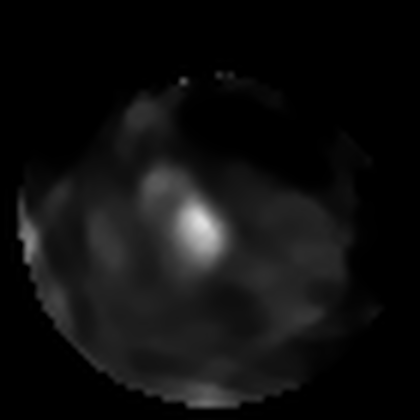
Tc-99m MIBI myocardial perfusion SPECT, CZT camera.
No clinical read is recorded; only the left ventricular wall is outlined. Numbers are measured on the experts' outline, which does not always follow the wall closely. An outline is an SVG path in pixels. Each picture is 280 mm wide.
The front of the chest is at the top and the patient's left on the right.
Transaxial slice 1 of 6, from the top down, 12 mm apart.
Wall outline M190 198L203 200L227 225V248L218 257H201L188 250L186 237L174 224L175 212L183 209Z.
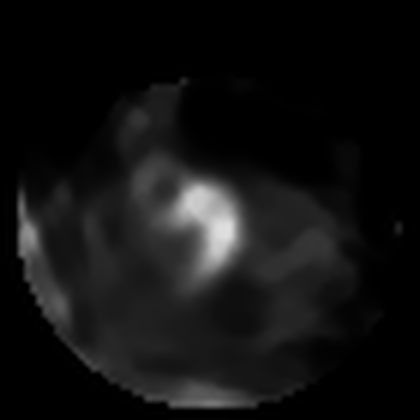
Slice 2.
Wall outline M189 180H212L227 188L245 219V236L239 248L218 269H202L198 265V249L204 242L202 234L194 227H177L168 218L174 195Z.
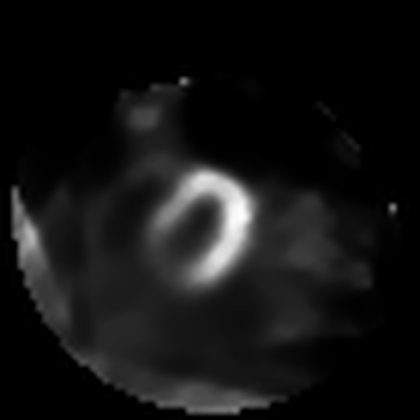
Slice 3.
Wall outline M189 168H218L233 176L251 195V230L245 237V254L212 281H196L192 273L216 230L215 206L195 203L176 221L162 217V207L174 194V183Z.
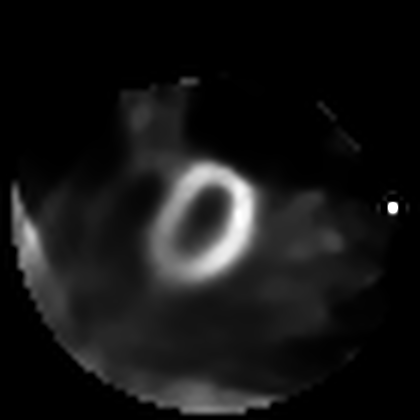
Slice 4.
Wall outline M195 162H218L245 176L257 195V224L245 254L233 267L206 281H177L156 254V225L174 183Z; cavity M213 186L233 196L227 218L205 240L201 250H176L174 237L192 201Z.
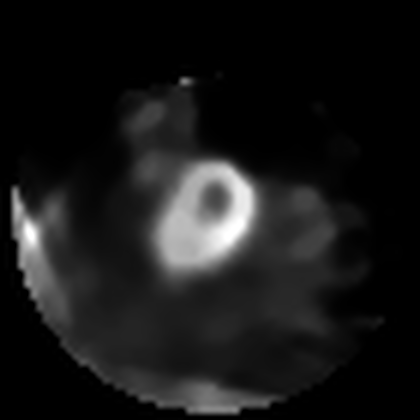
Slice 5.
Wall outline M195 162H224L239 170L257 189V218L237 251L212 269H171L156 259V219L176 180Z; cavity M213 192L227 196V206L220 213L206 202Z.
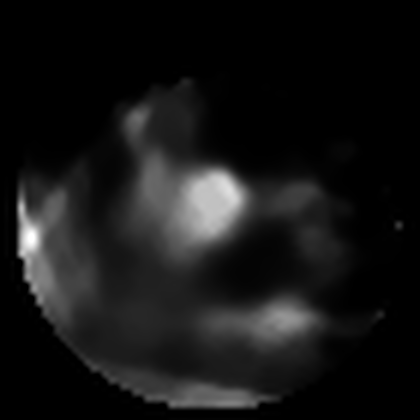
Slice 6.
Wall outline M196 168H224L245 189V212L218 239H183L174 230V195Z.
Outlined in 3D, the left ventricular wall measures 169 mL.